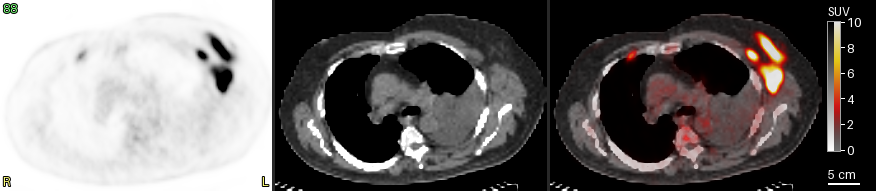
FDG PET/CT cross-sections from the top down: PET, CT and both together.
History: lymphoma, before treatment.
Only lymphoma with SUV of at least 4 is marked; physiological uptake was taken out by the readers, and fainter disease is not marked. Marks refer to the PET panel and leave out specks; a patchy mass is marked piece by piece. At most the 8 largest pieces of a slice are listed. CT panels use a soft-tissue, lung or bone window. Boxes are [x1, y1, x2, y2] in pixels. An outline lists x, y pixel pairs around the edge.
Slice 88, chest: tumour in the axilla, on the left, box [196, 48, 208, 61], SUVmax 15.4; in the axilla, on the left, outline [207, 33, 211, 48, 224, 62, 218, 66, 214, 64, 209, 70, 216, 80, 216, 88, 226, 94, 229, 91, 229, 85, 234, 81, 234, 72, 229, 65, 234, 60, 234, 54, 213, 33], SUVmax 22.9.
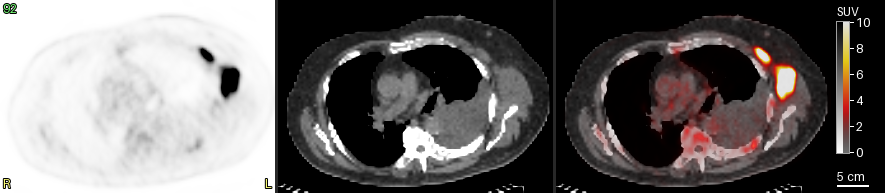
Slice 92, chest: tumour in the axilla, on the left, box [199, 48, 214, 63], SUVmax 20.1; in the axilla, on the left, outline [220, 66, 219, 78, 222, 84, 219, 87, 222, 96, 229, 99, 239, 89, 239, 69, 236, 66], SUVmax 21.2.
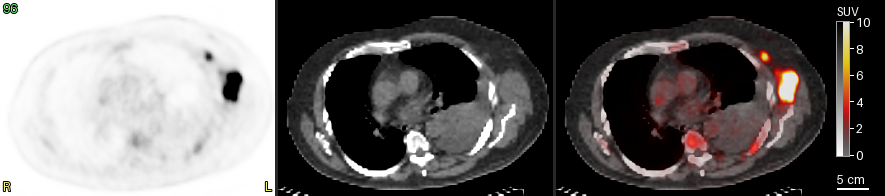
Slice 96, chest: tumour in the axilla, on the left, box [204, 51, 214, 61], SUVmax 9.4; in the axilla, on the left, outline [220, 71, 224, 78, 222, 94, 224, 101, 234, 104, 239, 99, 242, 74, 238, 71], SUVmax 20.7.
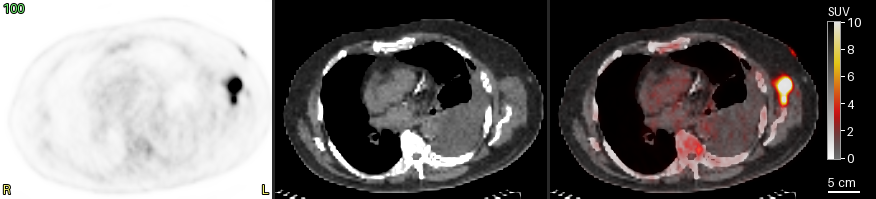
Slice 100, chest: tumour on the left, outline [229, 77, 224, 86, 229, 94, 229, 102, 235, 106, 236, 97, 244, 86, 239, 77], SUVmax 18.8.
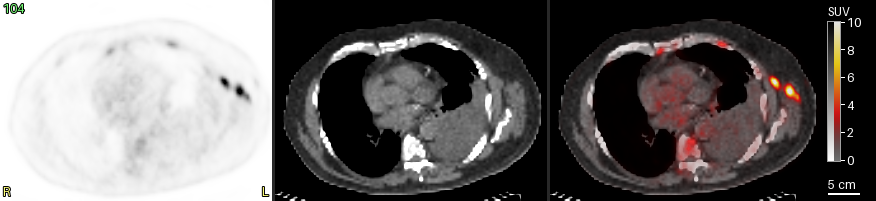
Slice 104, chest: tumour on the left, box [221, 76, 229, 89], SUVmax 12.6; on the left, outline [237, 84, 234, 89, 236, 96, 249, 99, 241, 84], SUVmax 12.3.
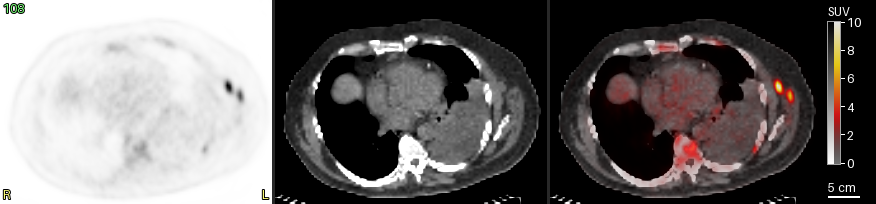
Slice 108, chest: tumour on the left, box [224, 82, 234, 94], SUVmax 10.2; on the left, box [236, 92, 244, 102], SUVmax 7.3.
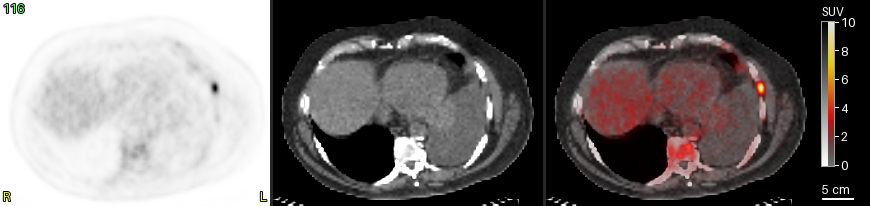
Slice 116, diaphragm: tumour on the left, box [211, 82, 219, 94], SUVmax 11.7.
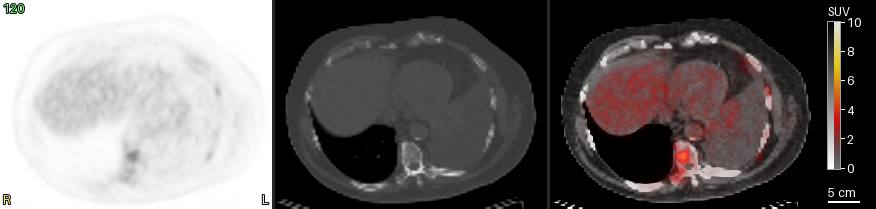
Slice 120, diaphragm: tumour in bone, near the midline, box [130, 153, 137, 161], SUVmax 4.7.
These slices show tumour from the chest to the diaphragm, mostly in the axilla; the highest SUV on them is 22.9.
Histology: follicular lymphoma.